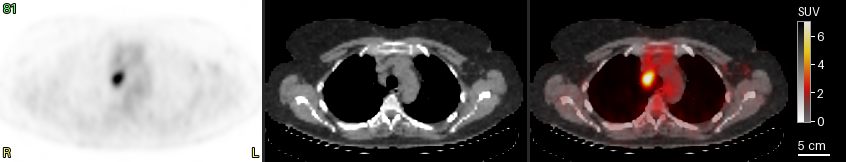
FDG PET/CT cross-sections from the top down: PET, CT and both together.
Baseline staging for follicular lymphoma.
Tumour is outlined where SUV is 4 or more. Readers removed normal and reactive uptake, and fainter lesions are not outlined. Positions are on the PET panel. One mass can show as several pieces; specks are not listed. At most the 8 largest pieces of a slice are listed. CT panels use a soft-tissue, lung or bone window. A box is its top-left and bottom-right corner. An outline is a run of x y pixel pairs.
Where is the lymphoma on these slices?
Slice 81, chest: tumour in the mediastinum, on the right, box (112, 72), (125, 85), SUVmax 8.3.
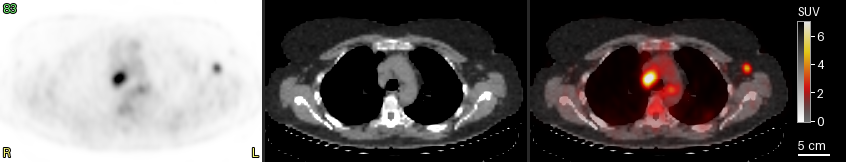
Slice 83, chest: tumour in the mediastinum, on the right, box (112, 72), (127, 85), SUVmax 9.7; in the axilla, on the left, box (215, 65), (220, 70), SUVmax 4.7.
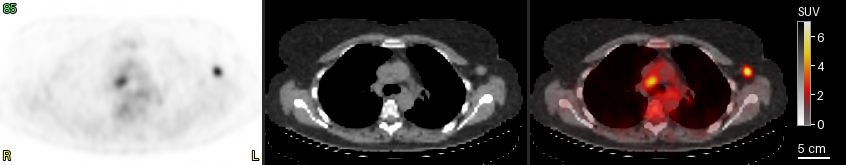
Slice 85, chest: tumour in the mediastinum, near the midline, box (117, 77), (125, 85), SUVmax 5.1; in the axilla, on the left, box (215, 67), (222, 75), SUVmax 6.3.
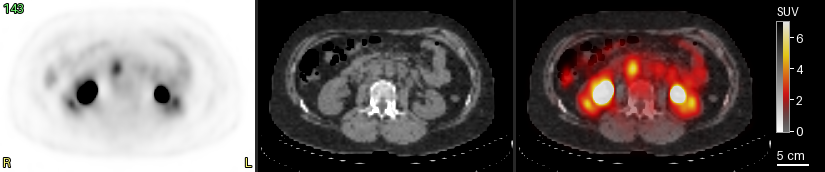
Slice 143, abdomen: tumour on the right, box (112, 62), (120, 75), SUVmax 5.8.
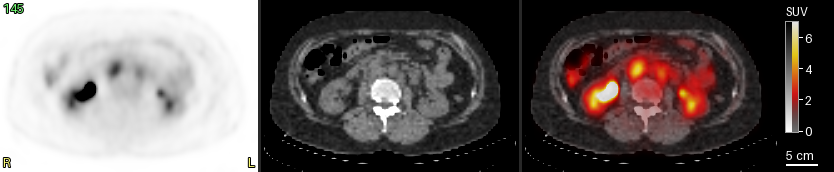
Slice 145, abdomen: tumour on the right, box (110, 62), (120, 75), SUVmax 5.5.
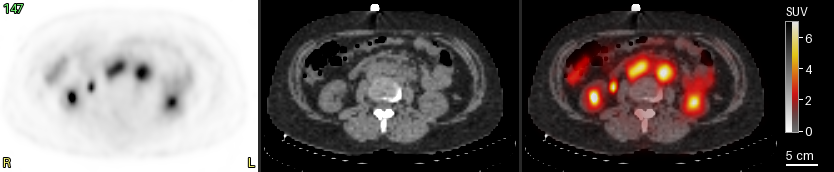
Slice 147, abdomen: tumour on the right, box (108, 62), (125, 77), SUVmax 6.2; on the left, box (135, 65), (150, 80), SUVmax 7.6.
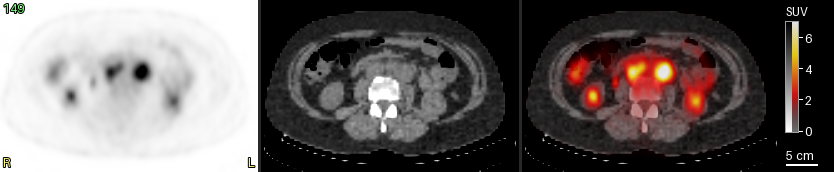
Slice 149, abdomen: tumour on the right, outline 116 64 104 71 109 81 124 69 122 64, SUVmax 6.4; on the left, box (133, 62), (150, 82), SUVmax 8.8.
On these slices: tumour from the chest to the abdomen, partly in the mediastinum, on both sides, SUVmax 9.7.